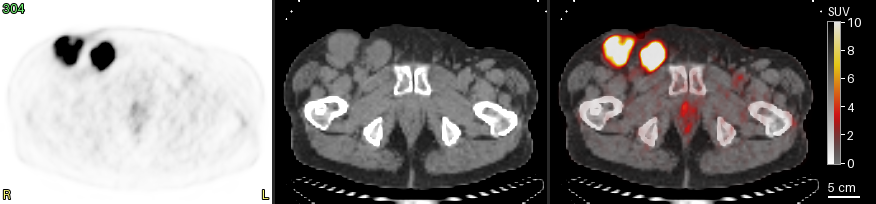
PET/CT with FDG, axial slices, top to bottom.
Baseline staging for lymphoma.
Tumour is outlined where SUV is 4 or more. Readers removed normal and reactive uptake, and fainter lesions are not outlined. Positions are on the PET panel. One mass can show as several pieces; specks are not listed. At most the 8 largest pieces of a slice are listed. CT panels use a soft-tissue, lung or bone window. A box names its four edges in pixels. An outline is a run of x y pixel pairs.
Slice 304, pelvis:
- In the groin or lower iliac region, on the right, outline 61 36 53 42 53 52 64 66 73 66 79 60 81 50 84 48 84 39 79 36 74 38, SUVmax 18.6
- In the groin or lower iliac region, on the right, outline 102 41 89 52 92 66 97 71 109 69 117 58 114 46 109 41, SUVmax 23.5
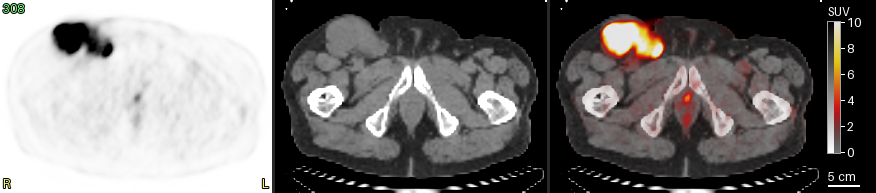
Slice 308, pelvis: tumour in the groin or lower iliac region, on the right, outline 59 23 51 34 53 45 61 53 73 56 81 48 85 48 87 56 109 58 112 55 114 46 112 41 99 34 99 28 89 23, SUVmax 18.7.
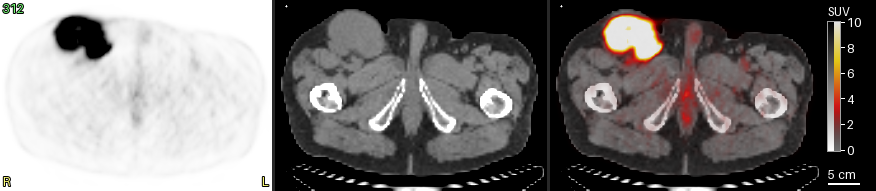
Slice 312, pelvis: tumour in the groin or lower iliac region, on the right, outline 70 15 67 18 61 18 53 29 56 45 64 53 74 53 82 48 87 61 99 61 112 50 101 20 88 15, SUVmax 16.4.
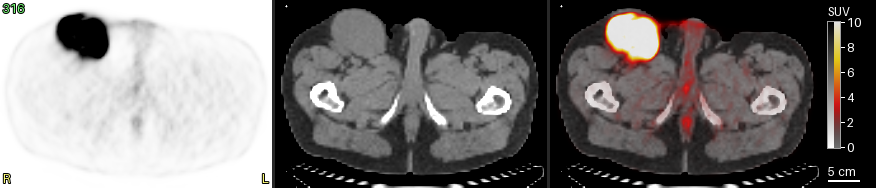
Slice 316, pelvis: tumour in the groin or lower iliac region, on the right, outline 74 13 64 15 56 23 56 40 64 51 72 51 79 61 99 61 109 51 109 26 96 15, SUVmax 23.5.
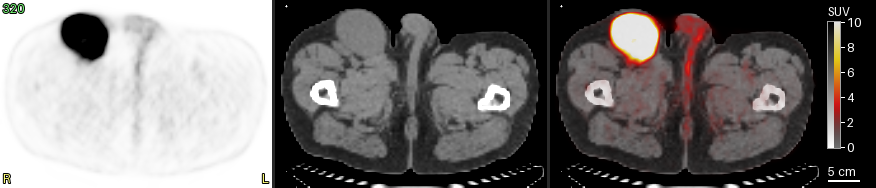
Slice 320, thighs: tumour in the groin or lower iliac region, on the right, outline 74 13 61 21 61 43 79 58 79 61 93 64 104 56 107 50 109 28 98 15, SUVmax 23.1.
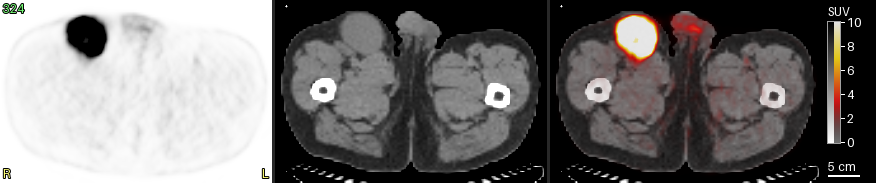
Slice 324, thighs: tumour in the groin or lower iliac region, on the right, outline 77 15 66 24 66 43 79 56 91 61 104 53 107 45 107 26 96 15, SUVmax 18.9.
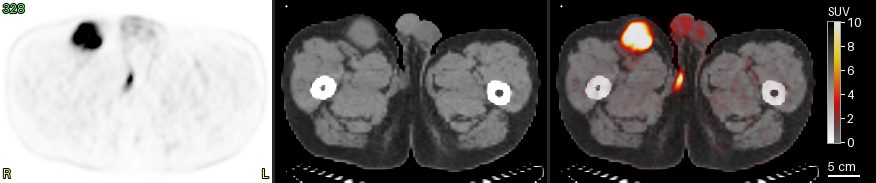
Slice 328, thighs: tumour in the groin or lower iliac region, on the right, outline 87 20 85 23 79 23 71 36 71 42 82 51 96 51 102 45 102 34 96 23, SUVmax 20.1.
On these slices: tumour from the pelvis to the thighs, in the groin or lower iliac region, on the right, SUVmax 23.5.
Histology: DLBCL (diffuse large B-cell lymphoma).